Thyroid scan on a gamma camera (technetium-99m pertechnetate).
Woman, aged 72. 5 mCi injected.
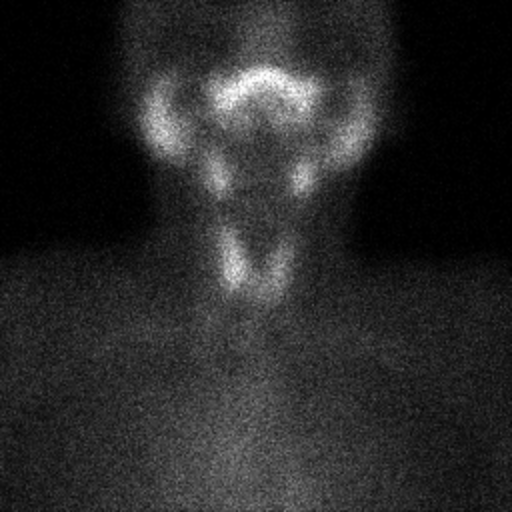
Anterior.
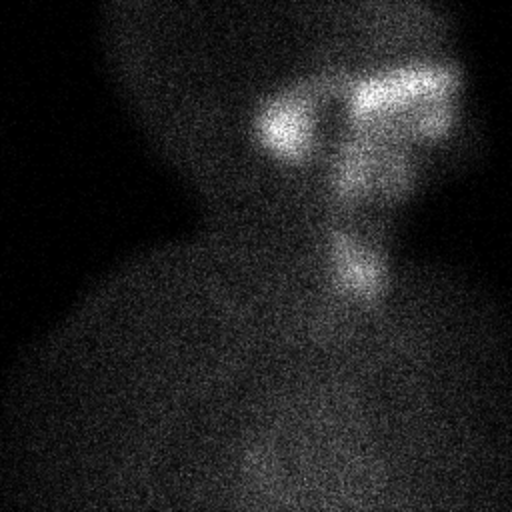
RAO.
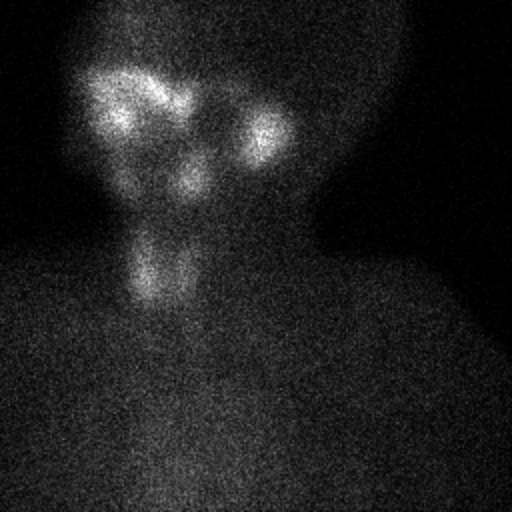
LAO.
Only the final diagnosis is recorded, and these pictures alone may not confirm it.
Diagnosis: normal (preserved) thyroid gland